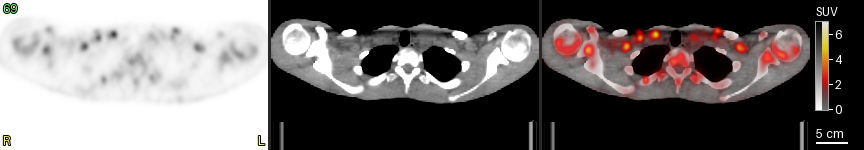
Axial 18F-FDG PET/CT slices; each shows PET in inverted grey, CT and fused PET/CT.
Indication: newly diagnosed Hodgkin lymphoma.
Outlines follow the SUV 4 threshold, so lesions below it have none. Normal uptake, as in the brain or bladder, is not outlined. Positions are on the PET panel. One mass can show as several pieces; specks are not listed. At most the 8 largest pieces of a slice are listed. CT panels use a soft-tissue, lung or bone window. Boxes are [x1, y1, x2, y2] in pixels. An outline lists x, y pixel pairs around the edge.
Slice 69, lower neck and thoracic inlet: tumour on the right, box [111, 32, 116, 38], SUVmax 5.4.
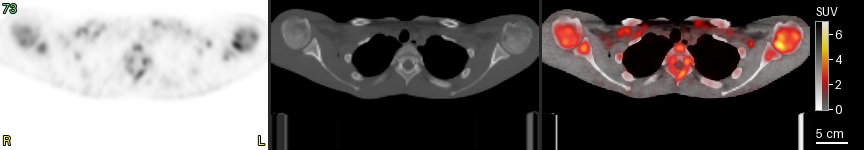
Slice 73, chest: tumour in bone, on the left, box [234, 41, 242, 49], SUVmax 5.8.
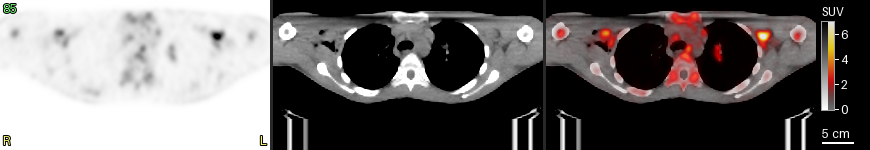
Slice 85, chest: tumour in the axilla, on the left, box [212, 33, 222, 41], SUVmax 9.0.
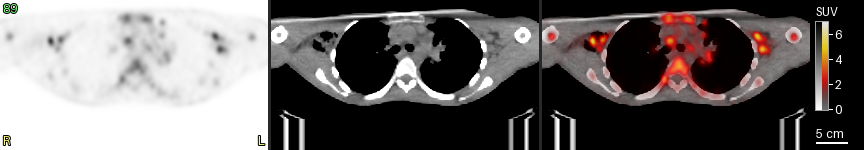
Slice 89, chest: tumour in the axilla, on the left, box [213, 34, 218, 39], SUVmax 5.2.
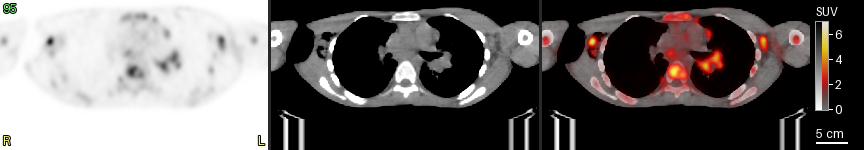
Slice 95, chest: tumour in the axilla, on the right, box [48, 38, 53, 45], SUVmax 6.5; in bone, near the midline, box [128, 67, 137, 75], SUVmax 5.7; on the left, box [162, 63, 166, 69], SUVmax 4.8; on the left, box [172, 55, 176, 60], SUVmax 4.3; in the axilla, on the left, box [220, 38, 224, 44], SUVmax 4.9.
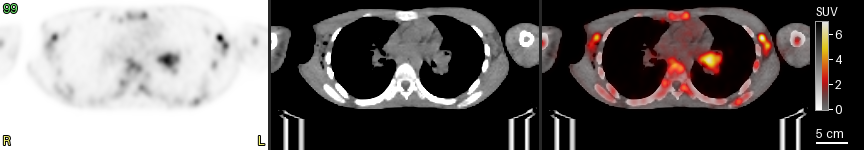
Slice 99, chest: tumour on the left, outline [164, 55, 158, 60, 169, 68, 175, 60, 178, 60, 172, 55], SUVmax 6.6; on the left, box [217, 34, 224, 41], SUVmax 7.2; on the left, box [224, 43, 227, 48], SUVmax 5.0.
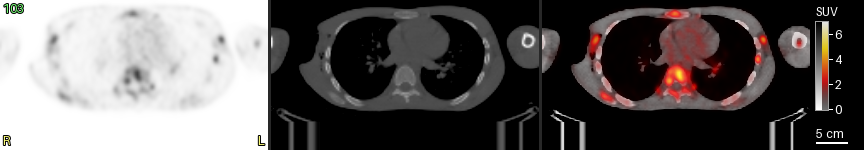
Slice 103, diaphragm: tumour in bone, near the midline, box [135, 70, 140, 80], SUVmax 5.3.
On these slices: tumour from the thoracic inlet to the diaphragm, partly in bone and the axilla, on both sides, SUVmax 9.0.